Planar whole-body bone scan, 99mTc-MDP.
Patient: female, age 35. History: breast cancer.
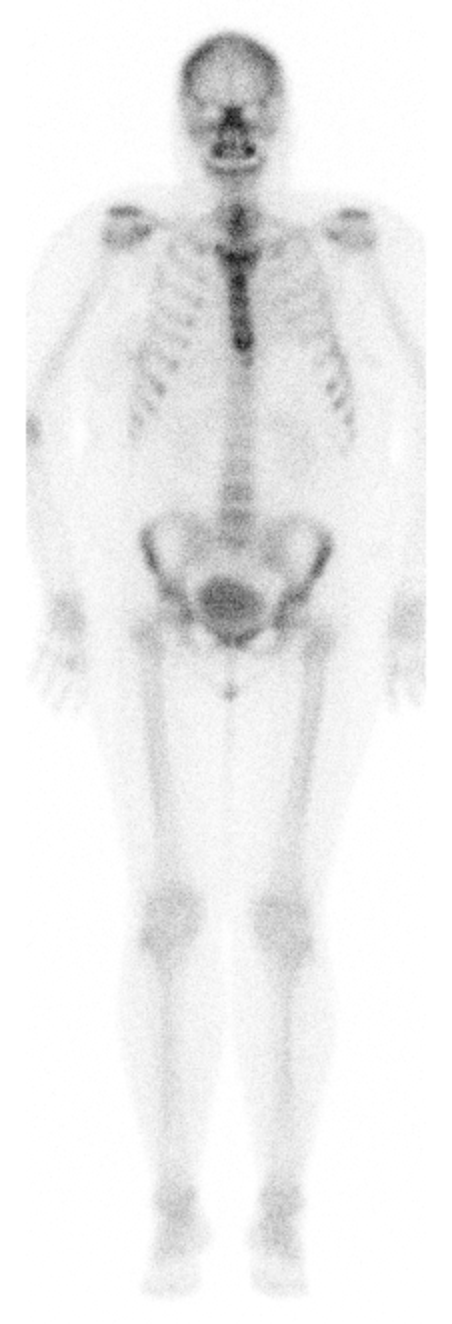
Anterior view.
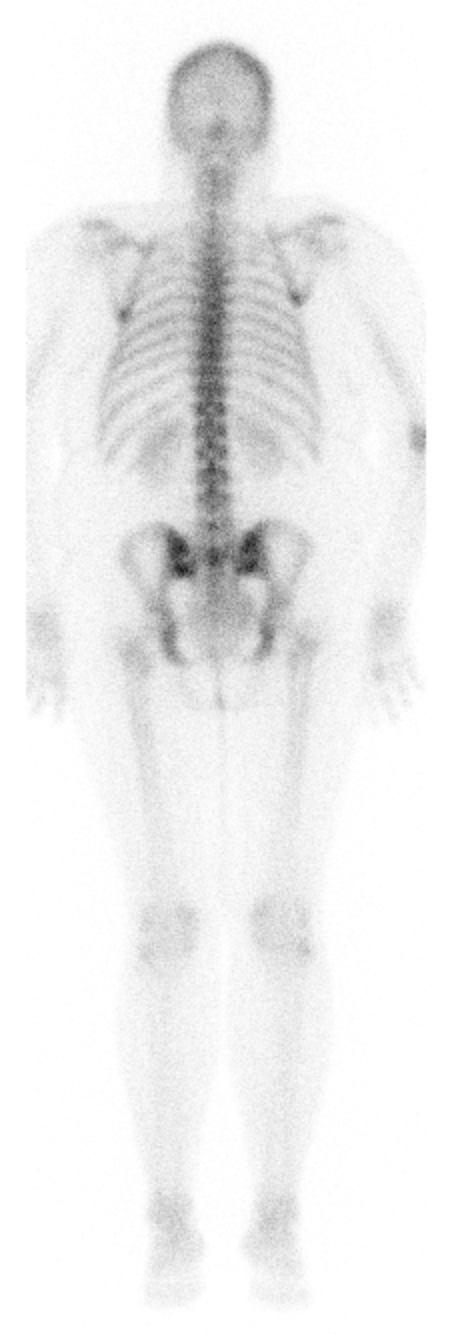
Posterior view.
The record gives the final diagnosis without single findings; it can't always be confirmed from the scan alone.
Diagnosis: no bone metastases.